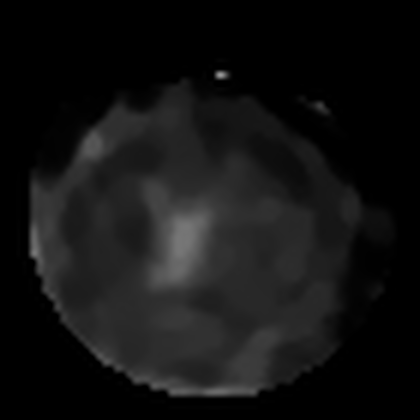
Cardiac SPECT, 99mTc-sestamibi at rest.
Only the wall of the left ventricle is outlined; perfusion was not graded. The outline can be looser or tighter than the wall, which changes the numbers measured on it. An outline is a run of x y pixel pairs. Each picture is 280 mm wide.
The front of the chest is at the top and the patient's left on the right.
Transaxial slice 1 of 6, from the top down, 12 mm apart.
Wall outline 189 210 205 210 209 214 203 248 189 274 172 275 168 271 168 220.
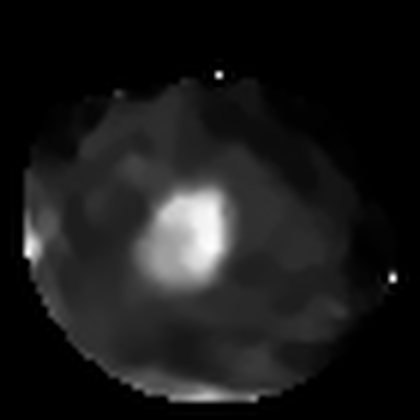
Slice 2.
Wall outline 201 180 215 182 233 207 233 248 226 261 216 266 213 280 200 287 165 287 157 291 155 278 139 273 132 260 132 249 150 224 157 200 177 186 194 186.
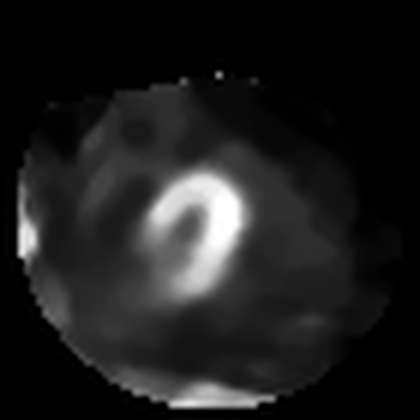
Slice 3.
Wall outline 201 162 224 168 243 186 251 201 251 224 233 255 233 266 216 278 213 292 201 293 194 299 160 299 156 295 156 273 150 266 150 255 134 239 132 231 157 194 167 189 169 176.
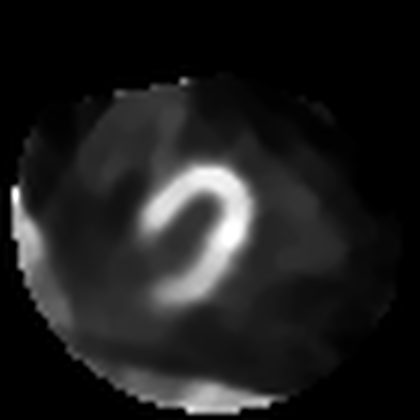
Slice 4.
Wall outline 183 162 233 164 251 183 257 218 251 225 251 242 213 292 194 305 165 305 156 296 157 284 177 275 196 251 216 207 201 197 167 231 152 239 138 237 132 225 157 182.
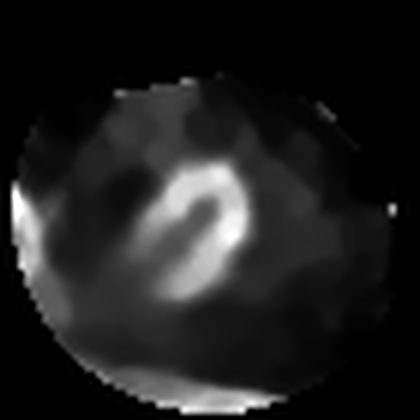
Slice 5.
Wall outline 189 156 224 156 237 168 251 189 251 236 239 249 232 267 224 270 207 292 195 293 188 299 160 299 156 285 162 278 162 261 184 256 180 238 175 233 166 233 154 256 136 257 132 253 132 231 146 204 167 189 168 177.
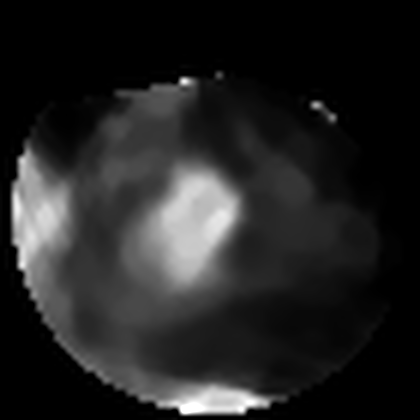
Slice 6.
Wall outline 195 162 206 162 220 170 223 179 239 195 245 218 221 249 219 263 203 279 159 281 133 267 132 249 138 242 140 228 154 215 157 206 167 201 181 170.
Outlined in 3D, the left ventricular wall measures 280 mL.